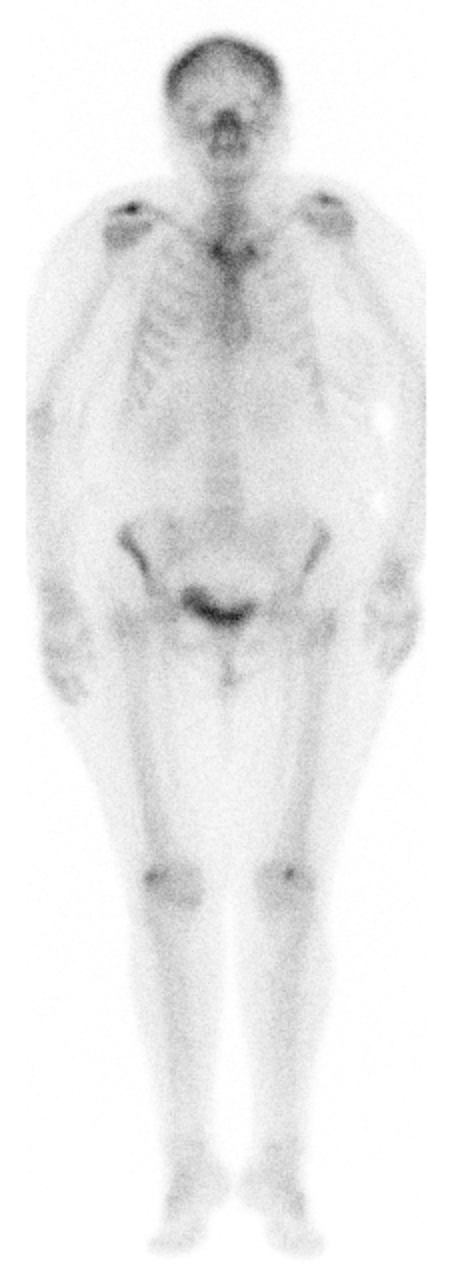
Anterior projection.
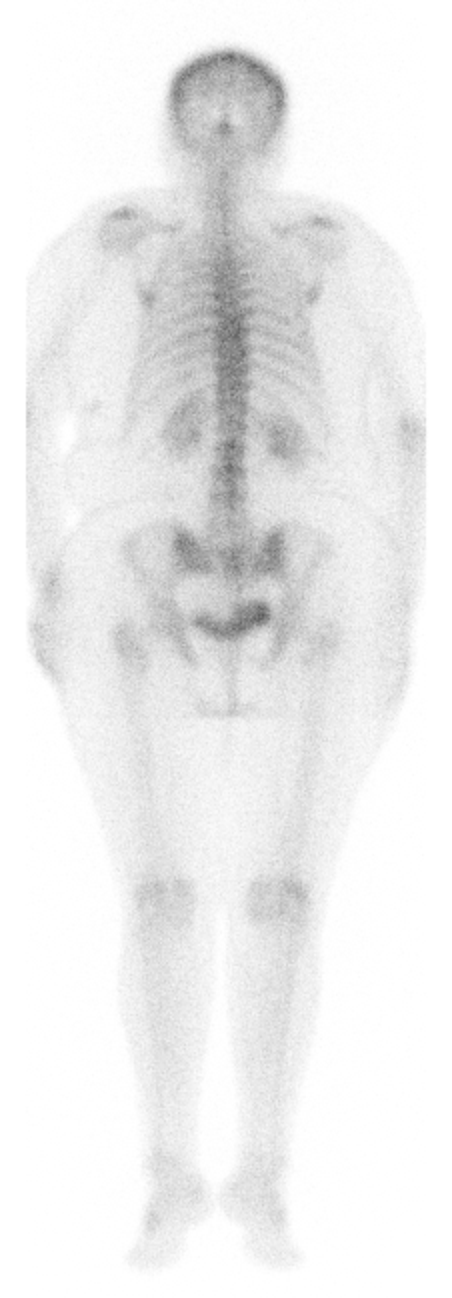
Posterior projection.
Planar whole-body bone scan, 99mTc-MDP.
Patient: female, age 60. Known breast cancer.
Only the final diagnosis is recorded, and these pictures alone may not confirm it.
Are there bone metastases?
No bone metastases.